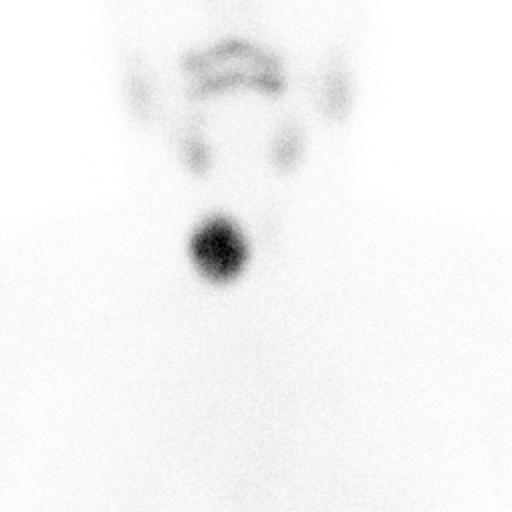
Anterior projection.
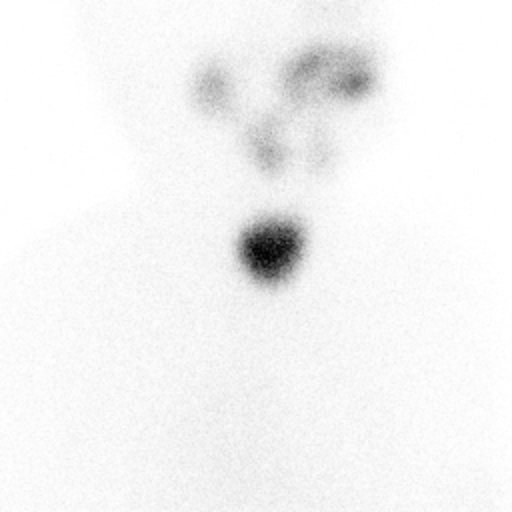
Right anterior oblique (RAO) projection.
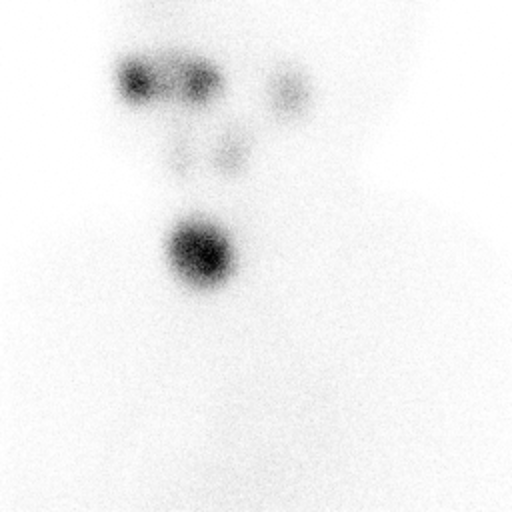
Left anterior oblique (LAO) projection.
Planar thyroid scintigraphy, 99mTc-pertechnetate.
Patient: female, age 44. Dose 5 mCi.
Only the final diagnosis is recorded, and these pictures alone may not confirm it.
Diagnosis: nodular goiter.